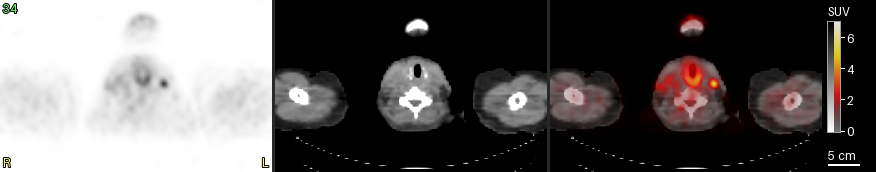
PET/CT with FDG, axial slices, top to bottom.
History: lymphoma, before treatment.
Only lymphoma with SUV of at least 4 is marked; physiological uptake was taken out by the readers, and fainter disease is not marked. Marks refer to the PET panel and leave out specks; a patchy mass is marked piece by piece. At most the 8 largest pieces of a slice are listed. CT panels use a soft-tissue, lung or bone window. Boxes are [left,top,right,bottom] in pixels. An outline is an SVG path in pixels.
Slice 34, neck: tumour on the left, box [162,82,167,87], SUVmax 5.5.
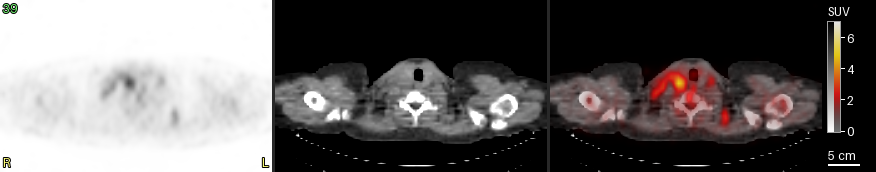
Slice 39, lower neck and thoracic inlet: tumour on the right, box [127,80,132,87], SUVmax 4.9.
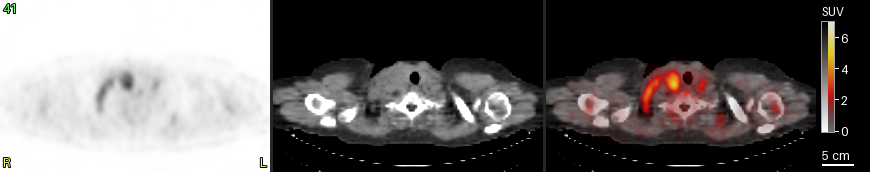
Slice 41, lower neck and thoracic inlet: tumour near the midline, box [125,77,133,87], SUVmax 5.1.
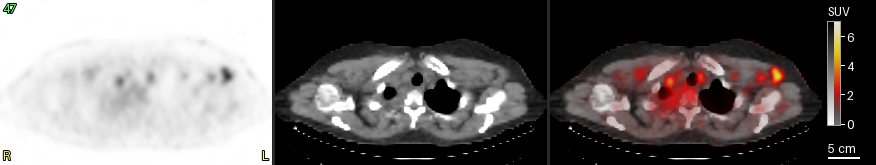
Slice 47, lower neck and thoracic inlet: tumour in the axilla, on the left, box [222,70,232,80], SUVmax 5.7.
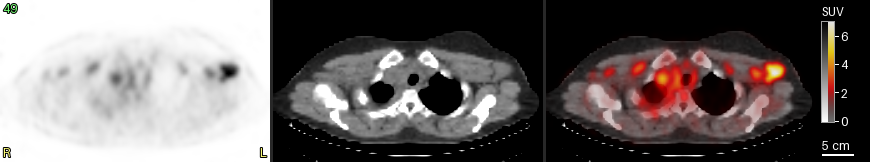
Slice 49, lower neck and thoracic inlet:
- On the right, box [113,75,120,82], SUVmax 4.5
- In the axilla, on the left, box [220,65,238,80], SUVmax 7.4
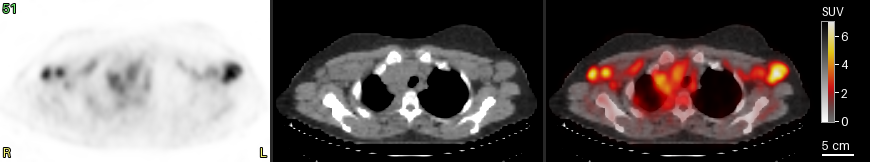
Slice 51, chest:
- In the axilla, on the right, box [42,70,50,80], SUVmax 6.0
- In the axilla, on the right, box [55,70,63,77], SUVmax 5.5
- In the mediastinum, on the right, box [110,77,118,87], SUVmax 4.5
- In the axilla, on the left, box [222,65,240,82], SUVmax 7.1
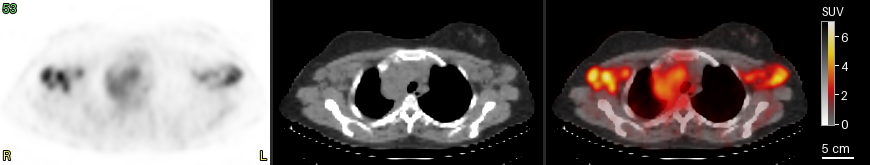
Slice 53, chest:
- In the axilla, on the right, box [42,70,53,87], SUVmax 6.0
- In the axilla, on the right, box [55,72,68,90], SUVmax 6.5
- In the axilla, on the left, outline M233 70L231 75L227 76L226 86L234 83L240 77L237 70Z, SUVmax 5.5
On these slices: tumour from the neck to the chest, mostly in the axilla, on both sides, SUVmax 7.4.
Tissue diagnosis: Hodgkin lymphoma.